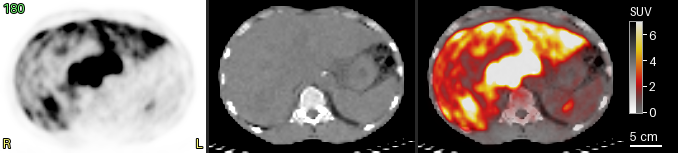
PET/CT with FDG, axial slices, top to bottom.
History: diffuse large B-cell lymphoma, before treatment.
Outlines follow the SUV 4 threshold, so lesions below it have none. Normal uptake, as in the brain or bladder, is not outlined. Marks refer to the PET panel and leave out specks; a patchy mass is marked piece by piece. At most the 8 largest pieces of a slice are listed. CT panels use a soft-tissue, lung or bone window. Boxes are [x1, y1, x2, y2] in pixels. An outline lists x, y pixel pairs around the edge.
Slice 180, abdomen:
- On the right, box [25, 107, 33, 120], SUVmax 6.7
- In the liver, outline [41, 31, 28, 44, 30, 46, 32, 43, 39, 41, 41, 43, 41, 48, 46, 48, 50, 41, 53, 41, 53, 33, 49, 36, 48, 31], SUVmax 9.2
- In the liver, box [36, 112, 43, 117], SUVmax 5.0
- In the liver, outline [49, 93, 47, 97, 37, 98, 46, 111, 46, 117, 65, 129, 66, 125, 58, 118, 61, 108], SUVmax 10.6
- On both sides of the midline, outline [97, 18, 85, 23, 67, 23, 56, 29, 56, 33, 66, 38, 71, 38, 75, 33, 81, 41, 81, 38, 87, 33, 99, 42, 102, 48, 100, 54, 75, 61, 69, 67, 66, 72, 66, 83, 59, 89, 67, 92, 71, 99, 76, 97, 74, 91, 78, 87, 96, 89, 102, 86, 102, 80, 105, 77, 122, 73, 125, 67, 122, 65, 120, 56, 122, 51, 117, 47, 121, 41, 125, 48, 130, 48, 131, 41, 140, 45, 138, 51, 136, 48, 132, 49, 133, 59, 144, 59, 168, 43, 167, 38, 144, 28, 134, 28, 127, 23, 113, 21, 110, 23], SUVmax 19.1
- In the liver, box [56, 44, 69, 56], SUVmax 5.5
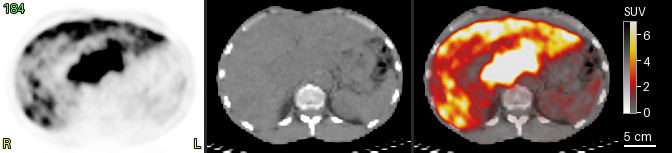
Slice 184, abdomen:
- On both sides of the midline, outline [92, 18, 88, 23, 86, 20, 75, 20, 72, 23, 59, 23, 55, 28, 49, 28, 36, 36, 36, 39, 25, 47, 23, 53, 30, 56, 33, 48, 40, 41, 42, 43, 55, 41, 63, 33, 69, 37, 72, 43, 76, 43, 96, 33, 107, 33, 111, 28, 114, 31, 116, 28, 123, 26, 128, 36, 135, 37, 133, 51, 136, 56, 140, 56, 142, 51, 147, 51, 166, 40, 165, 36, 160, 36, 147, 28, 139, 28, 132, 23], SUVmax 10.0
- On the right, box [23, 105, 38, 120], SUVmax 7.9
- In the liver, outline [31, 74, 28, 81, 33, 89, 38, 89, 41, 82], SUVmax 7.2
- In the liver, outline [34, 92, 33, 101, 39, 102, 46, 112, 53, 115, 56, 103, 54, 98, 45, 99], SUVmax 6.6
- On the right, box [41, 115, 51, 128], SUVmax 7.2
- On both sides of the midline, outline [108, 38, 105, 46, 82, 54, 79, 62, 69, 69, 66, 78, 74, 83, 75, 88, 83, 82, 99, 84, 99, 81, 109, 71, 118, 71, 122, 75, 125, 62, 122, 56, 128, 52, 130, 44, 127, 41], SUVmax 18.6
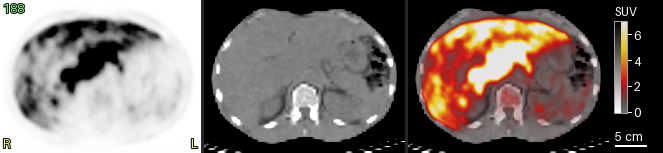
Slice 188, abdomen:
- In the liver, outline [29, 73, 23, 77, 28, 88, 25, 90, 25, 98, 20, 103, 20, 109, 26, 117, 38, 112, 38, 100, 33, 95, 33, 80], SUVmax 6.8
- On the right, box [23, 41, 31, 53], SUVmax 6.9
- On both sides of the midline, outline [72, 20, 70, 23, 59, 23, 46, 28, 36, 36, 38, 45, 43, 48, 48, 38, 56, 38, 60, 33, 64, 35, 64, 39, 56, 44, 62, 51, 68, 46, 74, 48, 81, 38, 84, 38, 85, 31, 95, 33, 98, 36, 111, 31, 125, 35, 120, 41, 110, 38, 108, 41, 103, 38, 95, 43, 84, 41, 84, 47, 79, 51, 79, 62, 75, 66, 67, 66, 61, 72, 61, 84, 66, 86, 69, 94, 74, 94, 76, 86, 80, 82, 94, 79, 106, 64, 113, 64, 122, 71, 122, 62, 117, 57, 121, 51, 129, 51, 146, 36, 160, 38, 157, 33, 152, 33, 147, 28, 134, 23, 118, 25, 111, 20], SUVmax 15.5
- In the liver, box [51, 97, 59, 107], SUVmax 7.2
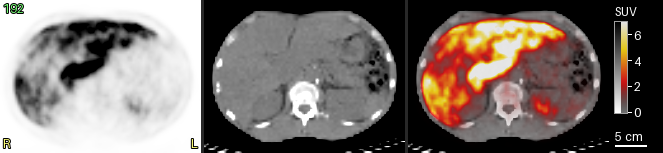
Slice 192, abdomen:
- In the liver, outline [18, 74, 15, 77, 15, 93, 18, 96, 18, 102, 23, 106, 23, 112, 28, 114, 25, 107, 30, 105, 35, 107, 37, 112, 41, 109, 41, 88, 36, 89, 34, 97, 32, 97, 31, 85, 24, 76], SUVmax 7.0
- On both sides of the midline, outline [77, 20, 64, 28, 66, 34, 64, 36, 59, 35, 60, 25, 44, 28, 41, 31, 43, 39, 38, 44, 42, 51, 54, 34, 56, 37, 53, 39, 58, 44, 59, 51, 65, 54, 71, 48, 79, 48, 79, 42, 85, 36, 94, 37, 90, 41, 88, 38, 84, 41, 87, 51, 84, 54, 84, 60, 80, 64, 72, 61, 66, 64, 61, 72, 59, 79, 66, 89, 73, 89, 74, 83, 78, 79, 86, 79, 91, 74, 96, 74, 107, 63, 109, 53, 116, 46, 130, 48, 135, 40, 134, 36, 147, 38, 155, 35, 156, 35, 137, 23], SUVmax 14.0
- In the liver, box [48, 94, 56, 104], SUVmax 4.7
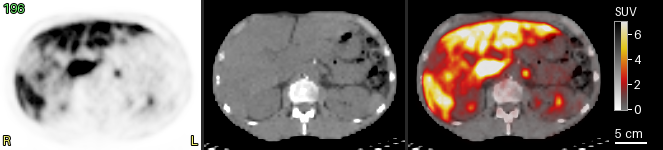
Slice 196, abdomen:
- On the right, outline [18, 74, 15, 77, 15, 88, 18, 91, 20, 106, 25, 110, 25, 104, 27, 102, 36, 111, 37, 120, 38, 120, 38, 114, 46, 106, 46, 100, 33, 90, 23, 74], SUVmax 7.4
- On both sides of the midline, outline [95, 20, 92, 23, 72, 23, 62, 28, 51, 28, 32, 40, 33, 40, 38, 42, 38, 48, 42, 51, 50, 43, 54, 43, 56, 48, 63, 51, 67, 48, 71, 53, 76, 53, 85, 34, 87, 38, 84, 45, 93, 51, 96, 48, 107, 48, 114, 43, 113, 28, 121, 31, 126, 28, 131, 36, 139, 33, 150, 33, 151, 33, 137, 23, 111, 23, 108, 20], SUVmax 10.7
- On the right, box [36, 71, 46, 81], SUVmax 5.9
- On the right, box [53, 61, 58, 66], SUVmax 4.6
- On the right, outline [75, 58, 69, 61, 64, 71, 64, 76, 69, 79, 91, 74, 93, 69, 102, 63, 101, 58, 95, 61, 88, 61, 85, 58], SUVmax 13.6
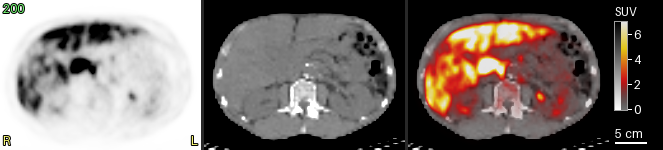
Slice 200, abdomen:
- On the right, outline [22, 74, 18, 77, 18, 99, 25, 107, 28, 102, 34, 112, 41, 106, 41, 95, 36, 94, 32, 99, 28, 95, 28, 91, 36, 90, 38, 79, 31, 74, 31, 79, 27, 85], SUVmax 6.9
- On the right, outline [45, 53, 36, 59, 43, 67, 43, 70, 38, 72, 38, 76, 51, 73, 51, 67, 43, 62, 46, 58], SUVmax 6.4
- On both sides of the midline, mainly on the right, outline [82, 23, 65, 25, 44, 33, 41, 36, 43, 45, 55, 41, 56, 48, 63, 51, 70, 44, 72, 51, 78, 51, 81, 48, 83, 36, 87, 38, 87, 43, 104, 43, 114, 41, 113, 31, 116, 31, 124, 38, 127, 35, 121, 25], SUVmax 9.5
- On the right, outline [77, 56, 71, 59, 67, 69, 58, 61, 53, 62, 56, 78, 65, 84, 69, 80, 70, 74, 81, 74, 83, 71, 87, 71, 94, 76, 97, 73, 96, 64, 88, 58], SUVmax 14.6
- On the left, box [130, 28, 137, 36], SUVmax 5.5
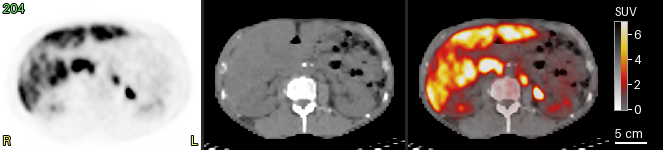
Slice 204, abdomen:
- On the right, outline [30, 61, 32, 65, 31, 66, 31, 79, 25, 84, 21, 80, 18, 87, 26, 109, 31, 108, 31, 96, 33, 96, 34, 103, 42, 92, 36, 88, 36, 85, 41, 83, 43, 76, 41, 67, 31, 60], SUVmax 7.6
- On the right, outline [42, 53, 41, 61, 46, 62, 46, 81, 51, 86, 56, 86, 60, 79, 63, 81, 69, 75, 69, 70, 63, 61, 57, 59, 51, 66, 46, 60, 46, 54], SUVmax 8.5
- On the right, outline [68, 27, 64, 31, 49, 33, 42, 42, 57, 43, 61, 48, 66, 48, 73, 38, 76, 39, 75, 47, 84, 43, 86, 28, 74, 28, 71, 31], SUVmax 8.9
- On the right, box [71, 58, 94, 74], SUVmax 14.1
- Mainly on the left, crossing the midline, outline [93, 25, 89, 32, 98, 41, 108, 41, 111, 38, 127, 35, 127, 31, 122, 28], SUVmax 8.8
On these slices: tumour at the level of the abdomen, on both sides, SUVmax 19.1.